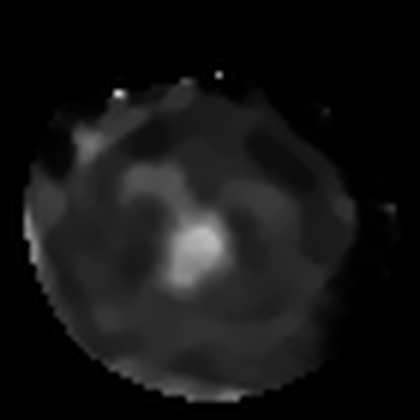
Cardiac SPECT, 99mTc-sestamibi.
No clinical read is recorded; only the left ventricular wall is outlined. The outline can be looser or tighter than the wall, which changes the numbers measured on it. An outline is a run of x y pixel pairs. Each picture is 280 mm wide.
The front of the chest is at the top and the patient's left on the right.
Transaxial slice 1 of 7, from the top down, 12 mm apart.
Wall outline 195 228 214 230 219 241 215 249 195 251 188 245 186 237.
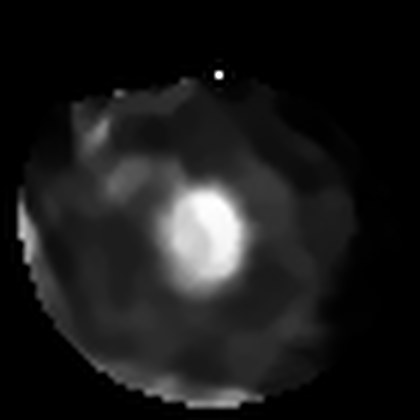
Slice 2.
Wall outline 201 186 212 186 231 199 245 225 239 266 230 275 214 279 195 275 176 257 174 237 168 230 176 198.
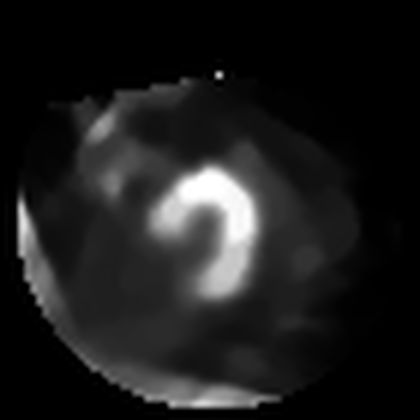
Slice 3.
Wall outline 207 168 227 170 249 192 251 206 257 213 257 224 245 249 245 266 224 293 210 289 210 262 222 253 220 216 212 209 195 209 181 227 166 227 162 223 164 198 186 176 200 174.
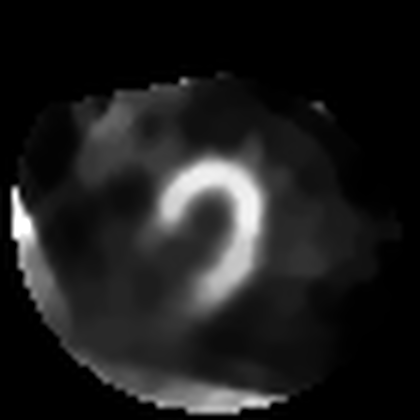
Slice 4.
Wall outline 195 162 230 162 242 168 263 201 257 236 251 243 251 260 243 275 218 293 211 291 210 279 234 242 234 207 227 194 201 191 170 221 162 217 162 195 169 182.
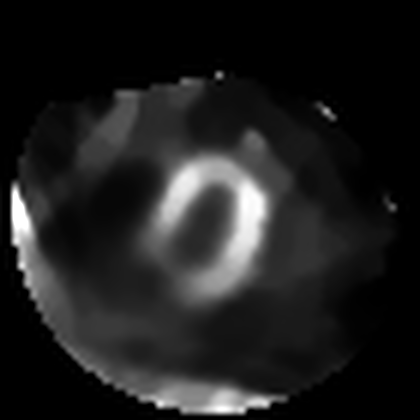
Slice 5.
Wall in 2 pieces: 189 162 217 162 219 166 199 186 195 197 166 221 162 217 162 201 176 174; 238 180 248 180 263 195 263 218 257 225 257 242 244 267 232 269 228 265 228 225 234 218 234 184.
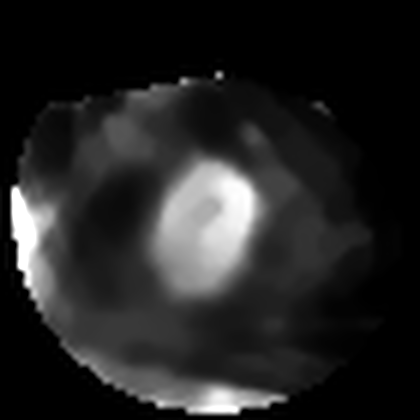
Slice 6.
Wall outline 201 168 230 168 249 181 257 195 257 218 245 237 245 248 218 269 207 269 200 263 198 249 191 241 171 239 162 230 162 213 174 189.
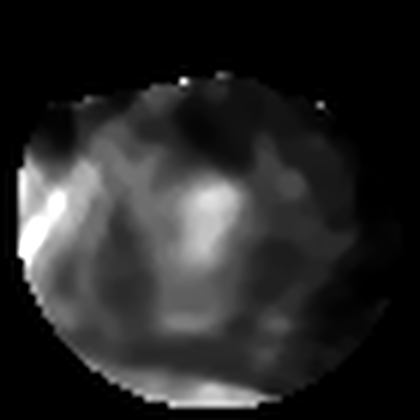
Slice 7.
Wall outline 201 186 230 186 239 195 215 248 206 257 192 248 192 225 186 218 186 196.
Volume of the experts' 3D outline of the wall: 161 mL.